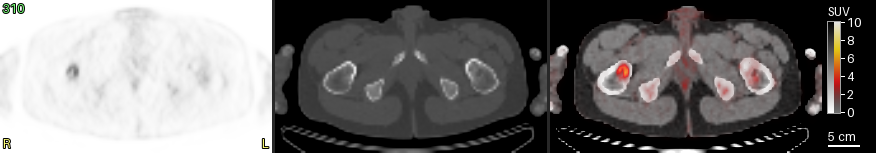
PET/CT with FDG, axial slices, top to bottom.
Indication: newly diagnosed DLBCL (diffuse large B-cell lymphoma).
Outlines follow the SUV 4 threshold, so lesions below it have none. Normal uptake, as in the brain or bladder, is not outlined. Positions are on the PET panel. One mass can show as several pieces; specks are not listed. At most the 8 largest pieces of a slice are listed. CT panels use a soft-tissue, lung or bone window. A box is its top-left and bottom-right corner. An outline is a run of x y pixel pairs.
Slice 310, pelvis: tumour in bone, on the right, box (69, 66), (79, 76), SUVmax 5.7.
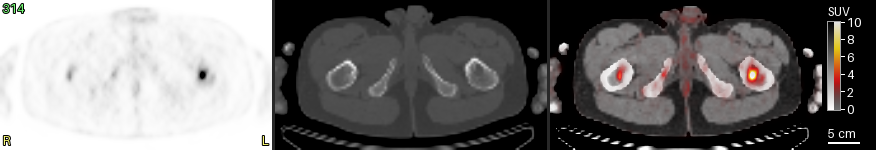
Slice 314, pelvis: tumour in bone, on the left, box (198, 69), (208, 81), SUVmax 20.0.
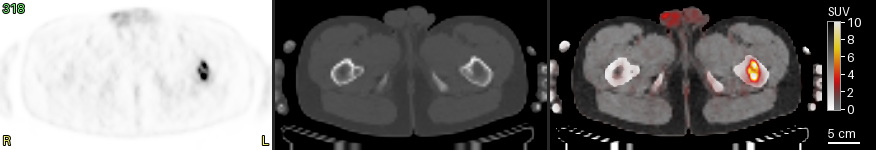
Slice 318, thighs: tumour in bone, on the left, box (198, 61), (208, 81), SUVmax 15.0.
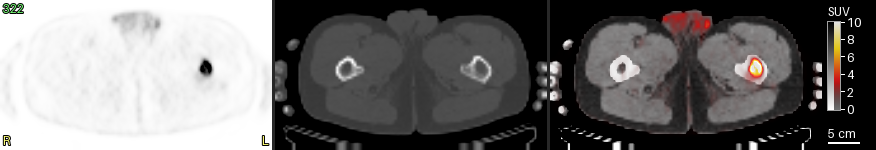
Slice 322, thighs: tumour in bone, on the left, box (199, 59), (213, 76), SUVmax 19.2.
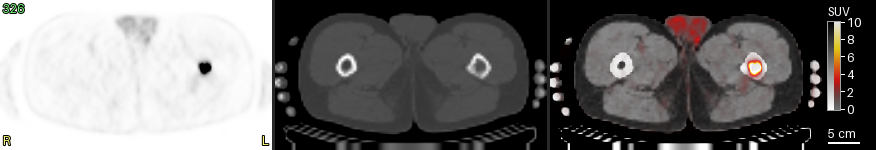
Slice 326, thighs: tumour in bone, on the left, box (198, 61), (211, 76), SUVmax 22.6.
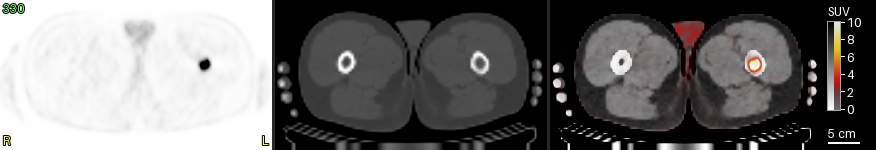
Slice 330, thighs: tumour in bone, on the left, box (198, 59), (211, 71), SUVmax 20.4.
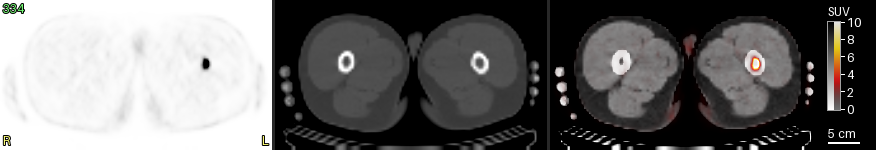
Slice 334, thighs: tumour in bone, on the left, box (201, 59), (211, 69), SUVmax 27.7.
On these slices: tumour from the pelvis to the thighs, in bone, on both sides, SUVmax 27.7.